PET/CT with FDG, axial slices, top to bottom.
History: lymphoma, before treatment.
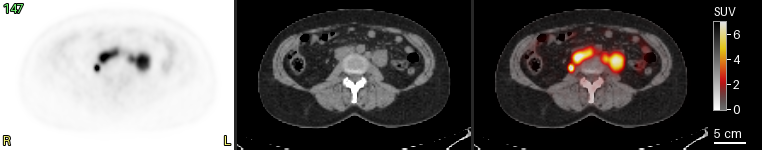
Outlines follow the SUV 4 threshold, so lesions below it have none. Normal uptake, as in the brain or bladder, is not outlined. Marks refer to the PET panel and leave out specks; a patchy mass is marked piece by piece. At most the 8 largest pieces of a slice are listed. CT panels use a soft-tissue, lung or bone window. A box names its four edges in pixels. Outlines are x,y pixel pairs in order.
Slice 147, abdomen: tumour on the right, box left=99, top=50, right=118, bottom=63, SUVmax 8.1; on the left, box left=130, top=55, right=149, bottom=70, SUVmax 6.9.
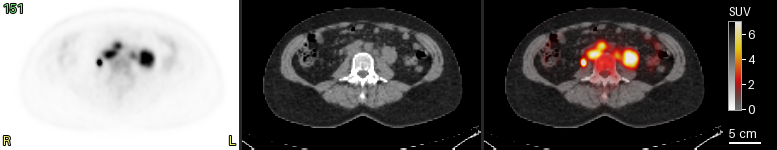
Slice 151, abdomen: tumour on the right, outline [116,43,111,50,104,52,104,58,114,58,118,54,122,43], SUVmax 7.5; on the left, box left=140, top=50, right=154, bottom=67, SUVmax 8.2.
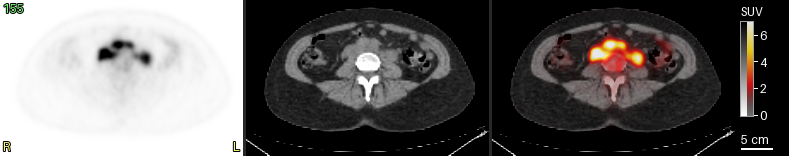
Slice 155, abdomen: tumour mainly on the right, crossing the midline, outline [113,41,111,43,110,49,109,48,101,48,99,50,100,57,115,58,123,48,133,48,132,43,128,41], SUVmax 9.3; on the left, outline [141,53,139,55,135,55,134,55,147,65,151,61,151,56,149,53], SUVmax 7.0.
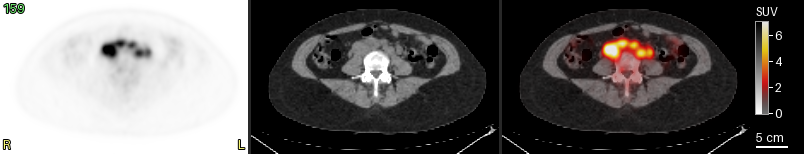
Slice 159, abdomen: tumour on the right, outline [117,41,115,43,105,44,101,48,103,55,114,58,118,53,117,49,126,45,125,41], SUVmax 8.2; near the midline, box left=128, top=43, right=135, bottom=48, SUVmax 5.7; on the left, box left=135, top=50, right=151, bottom=56, SUVmax 6.1.
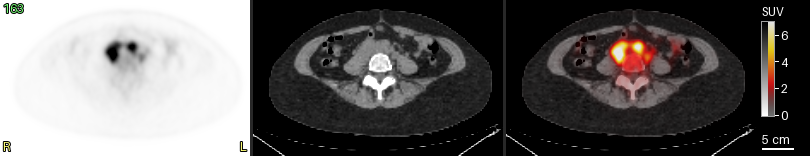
Slice 163, abdomen: tumour on the right, box left=106, top=43, right=122, bottom=63, SUVmax 8.9; near the midline, box left=127, top=43, right=137, bottom=53, SUVmax 7.8.
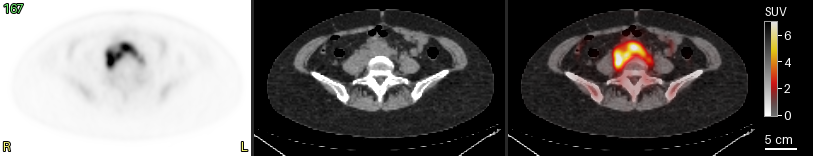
Slice 167, pelvis: tumour mainly on the right, crossing the midline, outline [121,43,120,48,117,51,108,50,106,52,106,58,108,60,106,62,109,69,123,56,124,53,130,53,137,57,138,57,135,48,132,45], SUVmax 8.6.
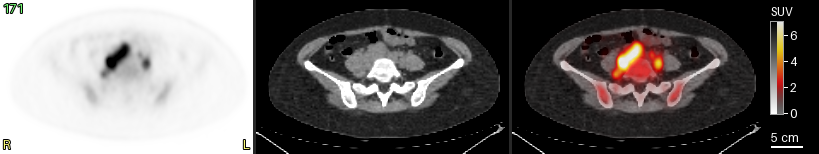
Slice 171, pelvis: tumour on the right, outline [125,43,106,58,106,68,108,72,114,70,118,64,121,63,130,53,130,46], SUVmax 9.5.
On these slices: tumour from the abdomen to the pelvis, on both sides, SUVmax 9.5.
Tissue diagnosis: follicular lymphoma.